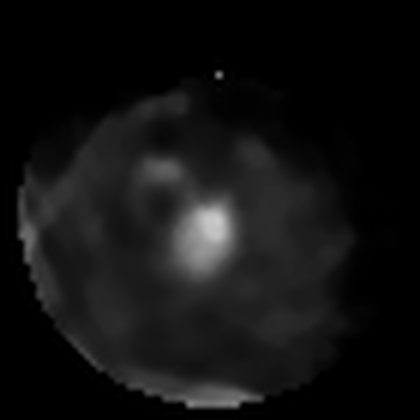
Myocardial perfusion SPECT with Tc-99m sestamibi.
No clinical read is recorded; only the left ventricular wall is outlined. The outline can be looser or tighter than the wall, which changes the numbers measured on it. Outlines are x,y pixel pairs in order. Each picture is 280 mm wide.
The front of the chest is at the top and the patient's left on the right.
Transaxial slice 1 of 8, from the top down, 12 mm apart.
Wall outline [195,192,205,196,218,192,231,199,239,219,239,242,231,257,212,275,189,275,174,260,174,219].
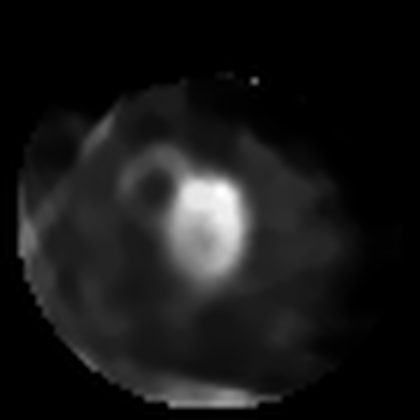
Slice 2.
Wall outline [195,168,218,168,233,176,251,195,251,242,245,249,245,260,237,275,218,287,196,287,185,271,175,267,168,254,168,237,162,230,168,189].
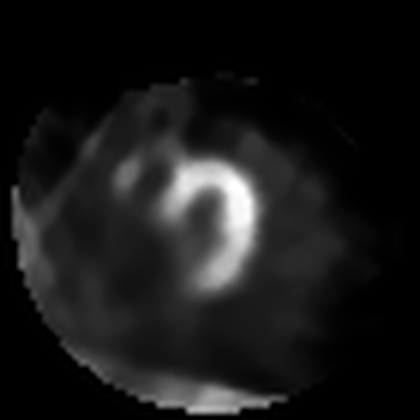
Slice 3.
Wall outline [201,156,224,156,236,162,249,169,263,189,257,248,243,275,218,293,196,293,192,289,192,261,210,242,210,213,214,205,201,203,181,227,164,226,156,212,156,201,164,186,186,164].
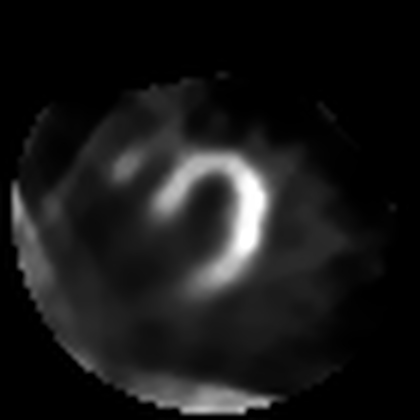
Slice 4.
Wall outline [184,150,242,150,262,164,275,189,257,260,243,280,218,293,190,293,186,285,194,270,222,242,222,219,228,212,226,186,218,179,207,179,179,213,166,219,150,211,150,201,162,177].
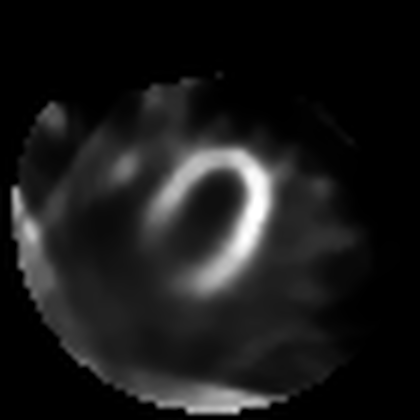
Slice 5.
Wall outline [195,144,248,144,281,172,275,183,275,212,269,219,269,230,257,260,227,291,212,299,201,299,188,292,186,273,214,251,228,230,240,206,238,180,226,169,213,173,187,198,173,219,158,227,150,223,150,201,162,177,176,156].
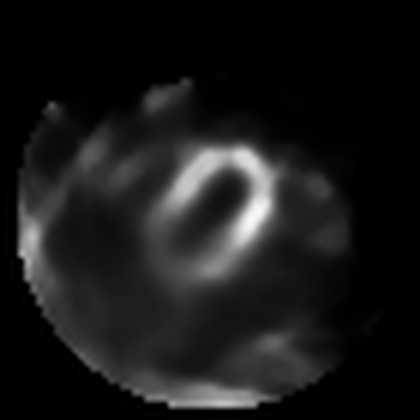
Slice 6.
Wall outline [195,144,254,144,281,171,275,183,275,218,269,230,255,251,224,281,190,281,186,267,209,249,246,194,240,177,232,169,176,221,165,221,158,227,150,223,156,201,168,188,168,177].
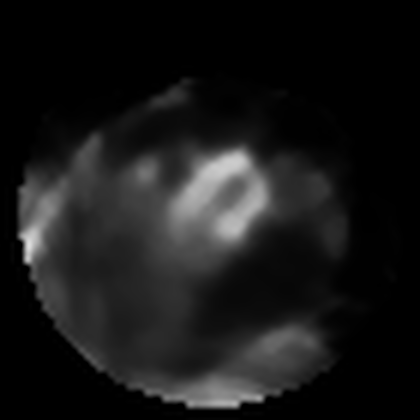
Slice 7.
Wall outline [231,144,245,146,269,177,269,212,253,228,249,239,230,251,213,251,200,239,177,245,162,224,162,207,168,195,184,179,194,157,207,150,224,150].
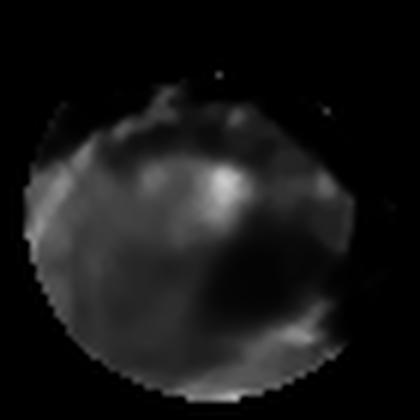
Slice 8.
Wall outline [201,162,236,162,257,183,257,194,224,233,195,227,186,218,192,171].
Outlined in 3D, the left ventricular wall measures 334 mL.